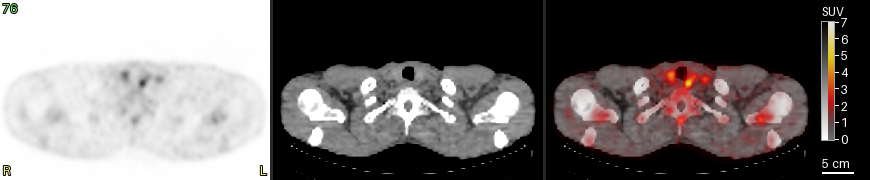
FDG PET/CT cross-sections from the top down: PET, CT and both together.
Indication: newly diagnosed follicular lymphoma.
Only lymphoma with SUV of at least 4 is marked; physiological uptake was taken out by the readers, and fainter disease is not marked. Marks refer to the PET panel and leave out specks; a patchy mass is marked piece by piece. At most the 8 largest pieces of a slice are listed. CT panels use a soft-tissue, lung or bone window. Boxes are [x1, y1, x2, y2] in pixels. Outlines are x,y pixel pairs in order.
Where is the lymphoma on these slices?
Slice 76, lower neck and thoracic inlet: tumour on the left, box [140, 80, 145, 87], SUVmax 5.5.
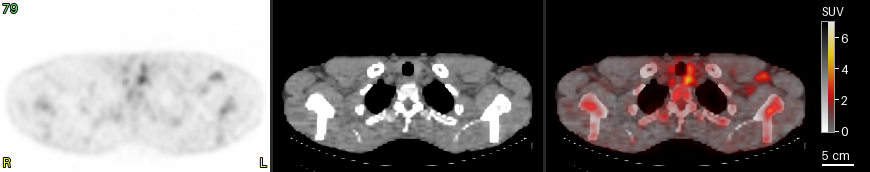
Slice 79, lower neck and thoracic inlet: tumour on the left, box [140, 77, 145, 82], SUVmax 4.6.
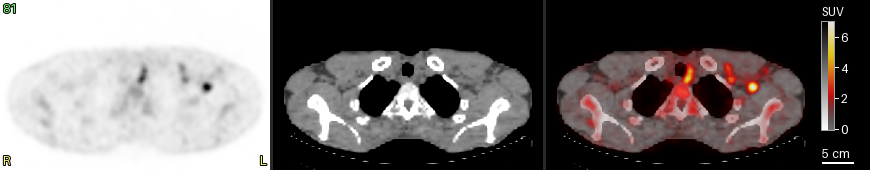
Slice 81, lower neck and thoracic inlet: tumour on the left, box [140, 70, 145, 82], SUVmax 6.0; in the axilla, on the left, box [202, 83, 210, 92], SUVmax 8.3.
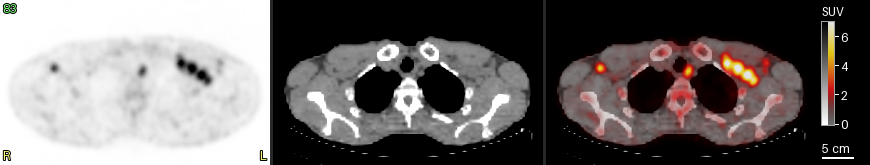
Slice 83, chest: tumour in the axilla, on the right, box [52, 65, 57, 70], SUVmax 5.8; in the mediastinum, on the left, box [140, 68, 145, 75], SUVmax 5.3; on the left, outline [179,56,177,66,181,70,186,70,206,85,210,84,210,76,204,70,199,70,194,62,186,62], SUVmax 9.1.
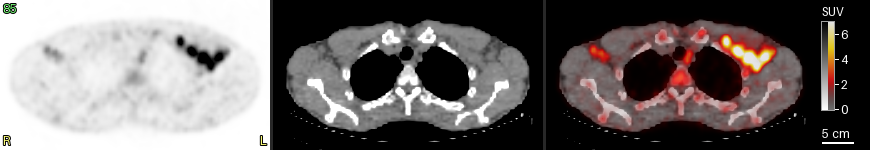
Slice 85, chest: tumour in the axilla, on the left, outline [182,34,177,39,177,46,184,48,191,58,197,61,198,65,203,65,211,73,228,54,227,50,218,50,212,55,207,50,199,50,194,45,186,47], SUVmax 12.4.
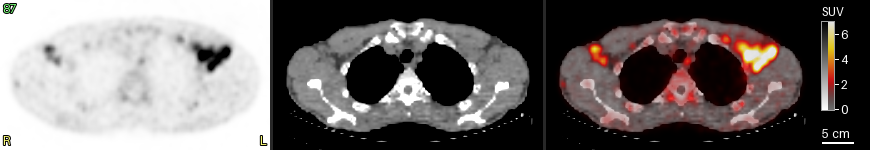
Slice 87, chest: tumour in the axilla, on the right, box [45, 47, 53, 53], SUVmax 5.8; in the axilla, on the left, outline [193,45,192,49,197,54,197,61,207,64,209,73,230,57,230,48,227,45,217,50,214,47], SUVmax 11.4.
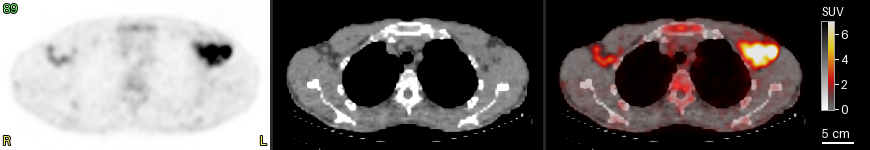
Slice 89, chest: tumour in the axilla, on the left, outline [211,42,208,45,198,43,195,46,197,54,207,61,208,65,219,65,233,54,233,49,229,45,217,45], SUVmax 12.9.
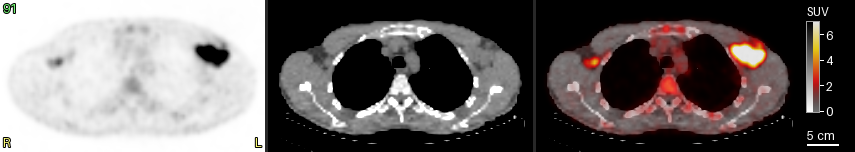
Slice 91, chest: tumour in the axilla, on the right, box [57, 60, 62, 65], SUVmax 4.7; in the axilla, on the left, outline [198,45,195,48,197,56,215,67,220,67,230,57,225,45,219,50,215,45], SUVmax 12.8.
These slices show tumour from the thoracic inlet to the chest, mostly in the axilla, on both sides; the highest SUV on them is 12.9.